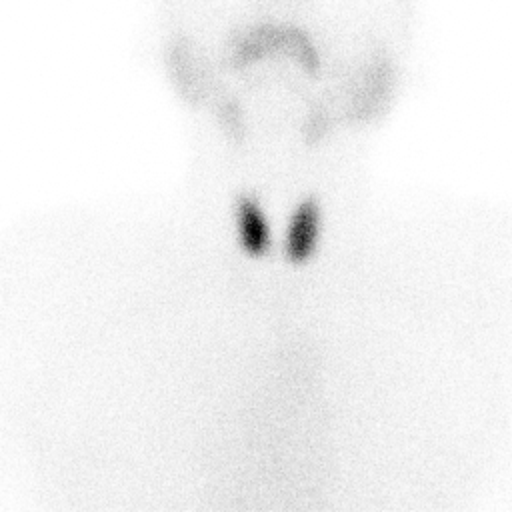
Anterior.
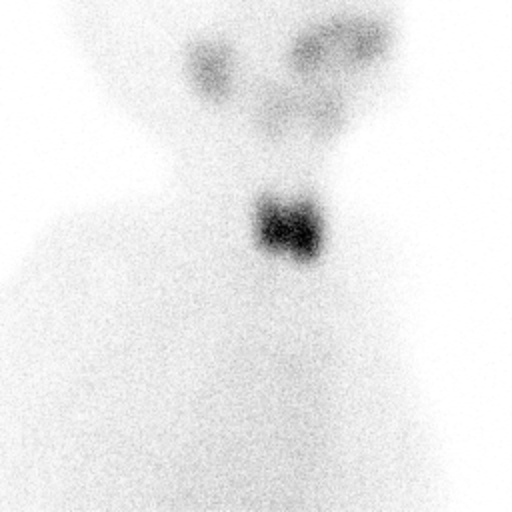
RAO.
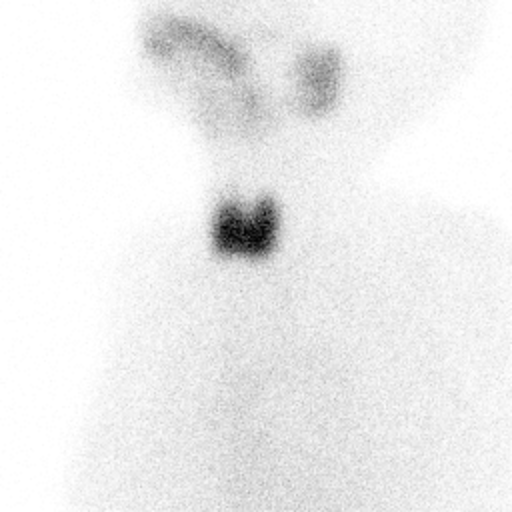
LAO.
Tc-99m pertechnetate thyroid scan.
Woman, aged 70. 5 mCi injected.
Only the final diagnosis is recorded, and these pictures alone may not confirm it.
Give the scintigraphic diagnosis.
Diffuse goiter.